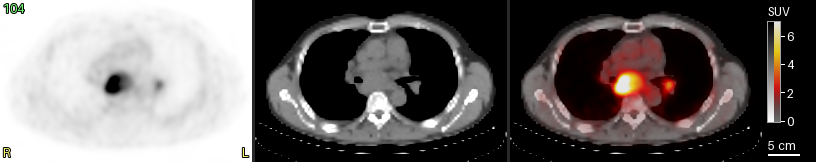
PET/CT with FDG, axial slices, top to bottom.
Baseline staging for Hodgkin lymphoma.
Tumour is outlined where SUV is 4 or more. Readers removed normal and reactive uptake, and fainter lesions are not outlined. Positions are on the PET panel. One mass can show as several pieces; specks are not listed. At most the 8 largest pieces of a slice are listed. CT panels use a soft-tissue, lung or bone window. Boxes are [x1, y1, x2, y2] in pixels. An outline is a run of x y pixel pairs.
Slice 104, chest: tumour in the mediastinum, on the right, outline 119 72 107 78 105 92 108 95 116 95 127 89 127 75 122 75, SUVmax 12.0.
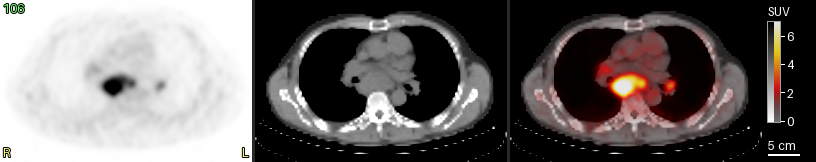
Slice 106, chest: tumour in the mediastinum, mainly on the right, crossing the midline, outline 118 75 102 83 102 89 110 97 119 95 127 87 135 86 134 80, SUVmax 10.3.
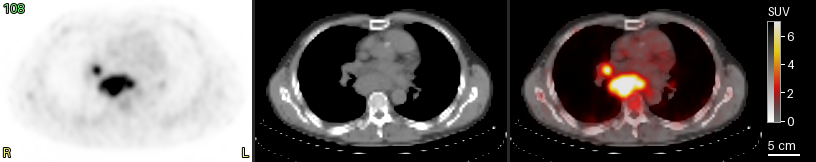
Slice 108, chest:
- On the right, box [92, 65, 100, 75], SUVmax 7.2
- In the mediastinum, mainly on the right, crossing the midline, outline 110 75 100 83 100 89 110 97 117 97 124 90 131 90 135 86 135 81 127 75, SUVmax 13.1
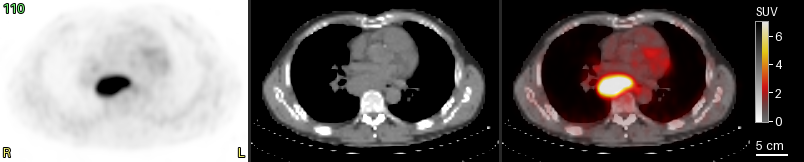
Slice 110, chest: tumour in the mediastinum, mainly on the right, crossing the midline, outline 111 75 101 77 95 85 95 91 103 97 112 97 130 87 130 80 127 77, SUVmax 12.9.
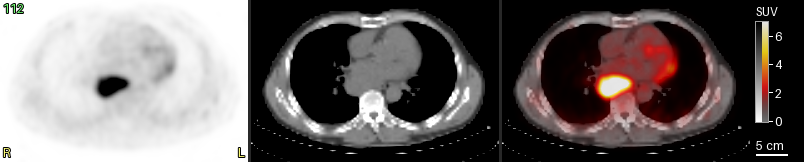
Slice 112, chest: tumour in the mediastinum, mainly on the right, crossing the midline, outline 111 75 98 80 98 94 101 97 112 97 130 84 124 77, SUVmax 10.9.
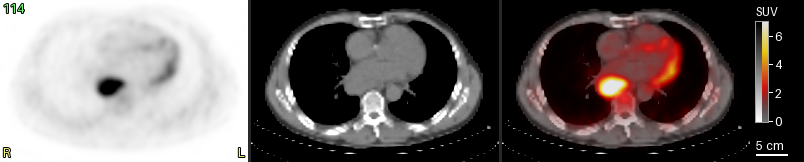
Slice 114, chest: tumour in the mediastinum, on the right, outline 106 77 98 83 98 92 103 97 117 95 119 90 126 87 122 80, SUVmax 9.9.
These slices show tumour at the level of the chest, in the mediastinum; the highest SUV on them is 13.1.